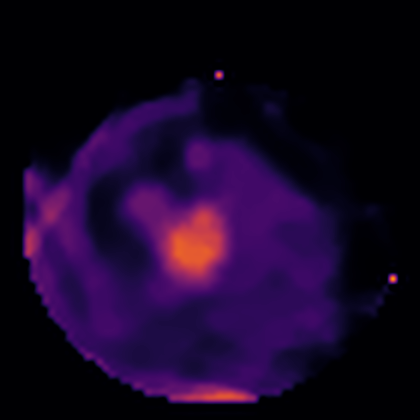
Myocardial perfusion SPECT with Tc-99m sestamibi.
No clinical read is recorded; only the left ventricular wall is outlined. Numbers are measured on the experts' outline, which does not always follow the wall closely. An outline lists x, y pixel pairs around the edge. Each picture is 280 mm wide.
The front of the chest is at the top and the patient's left on the right.
Transaxial slice 1 of 6, from the top down, 12 mm apart.
Wall outline [195, 204, 212, 204, 227, 219, 227, 254, 206, 281, 189, 281, 164, 269, 162, 237, 156, 230, 162, 218, 182, 216].
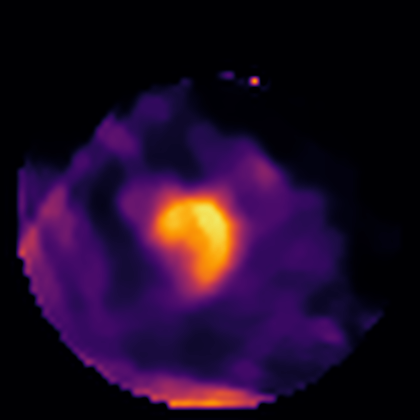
Slice 2.
Wall outline [159, 186, 224, 186, 237, 198, 251, 225, 251, 242, 237, 269, 215, 291, 200, 299, 189, 299, 176, 287, 167, 260, 152, 251, 144, 236, 144, 201].
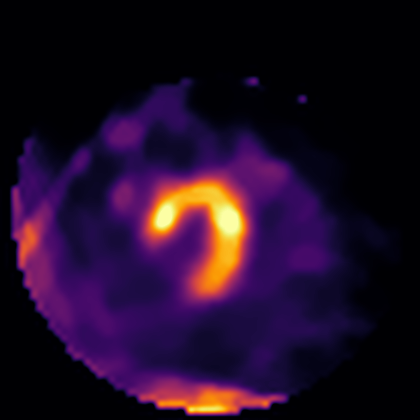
Slice 3.
Wall outline [213, 168, 224, 168, 237, 175, 251, 195, 251, 254, 239, 284, 227, 297, 190, 299, 186, 295, 186, 273, 204, 242, 204, 226, 195, 221, 164, 245, 148, 245, 144, 241, 144, 201, 159, 180, 175, 176, 188, 180].
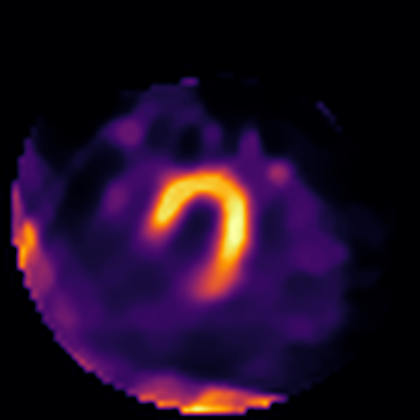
Slice 4.
Wall outline [171, 168, 230, 168, 251, 189, 251, 254, 238, 285, 218, 299, 196, 299, 192, 295, 192, 273, 216, 236, 213, 204, 199, 199, 187, 210, 172, 237, 158, 245, 144, 236, 144, 213, 150, 206, 150, 195].
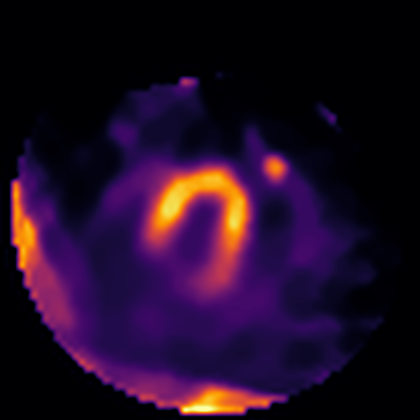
Slice 5.
Wall outline [165, 168, 230, 168, 251, 195, 251, 242, 239, 261, 233, 284, 224, 293, 196, 293, 192, 289, 192, 279, 210, 260, 210, 237, 216, 230, 213, 204, 198, 205, 164, 251, 153, 251, 144, 242, 150, 183].
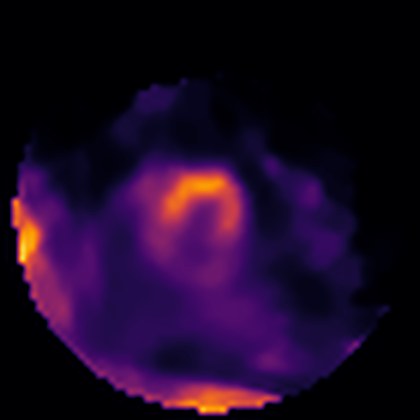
Slice 6.
Wall outline [166, 168, 224, 168, 231, 174, 245, 195, 245, 224, 233, 243, 211, 243, 210, 214, 205, 209, 193, 216, 166, 255, 146, 239, 146, 217].
Volume of the experts' 3D outline of the wall: 244 mL.